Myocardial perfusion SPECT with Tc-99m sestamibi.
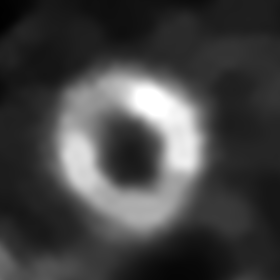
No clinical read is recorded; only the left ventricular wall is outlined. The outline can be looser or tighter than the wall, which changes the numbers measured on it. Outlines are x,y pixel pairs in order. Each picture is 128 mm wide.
On short-axis slices the anterior wall is at the top and the septum on the left; the apex points right on the vertical and up on the horizontal long axis.
Apical short-axis slice.
Wall outline [113,64,129,64,136,70,181,80,187,91,201,101,211,140,205,173,192,190,182,219,144,241,109,231,66,190,50,164,58,109,67,92]; cavity [114,116,130,117,148,131,155,173,144,186,122,186,108,175,101,150].
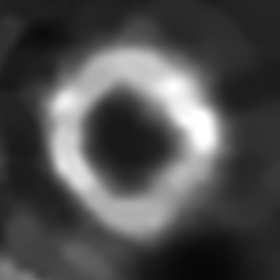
Mid-ventricular short-axis slice.
Wall outline [116,37,167,47,196,65,224,117,229,139,228,151,201,199,149,244,111,234,95,224,76,197,61,185,45,142,43,103,50,85,62,77,66,67]; cavity [113,92,132,94,161,122,172,141,172,159,148,177,143,189,123,189,108,179,87,149,88,121].
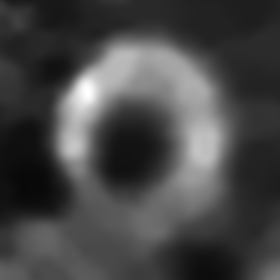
Short axis, basal third.
Wall outline [109,40,173,42,205,64,220,86,228,110,232,137,220,167,221,198,181,222,168,238,121,238,108,229,103,214,86,199,58,157,57,97,93,63]; cavity [125,103,147,103,162,112,171,126,174,145,168,169,149,192,134,202,113,202,105,198,92,180,92,135,109,113].
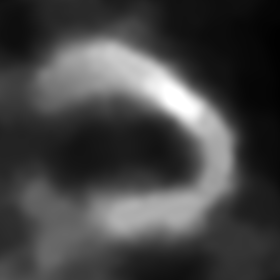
Vertical long-axis slice.
Wall outline [108,33,126,37,140,49,161,58,209,98,231,125,233,188,190,237,171,242,161,237,134,243,119,239,96,244,84,239,68,242,49,235,29,209,27,193,33,189,41,189,54,200,73,206,100,189,117,193,149,185,170,189,194,179,195,166,183,129,143,111,133,99,115,95,60,109,36,102,35,82,53,49].
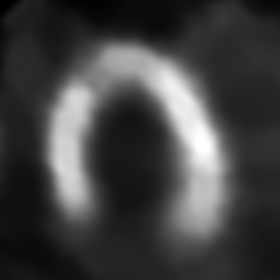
Horizontal long-axis slice.
Wall outline [103,44,143,45,169,58,179,58,203,83,210,114,222,129,222,140,230,155,227,217,204,242,181,238,166,223,167,208,178,190,180,177,173,164,174,143,164,117,129,83,121,86,93,115,86,145,86,165,92,184,91,216,85,222,78,221,56,197,50,167,43,155,44,115,56,101,58,87,75,70,85,67].
Volume of the experts' 3D outline of the wall: 327 mL.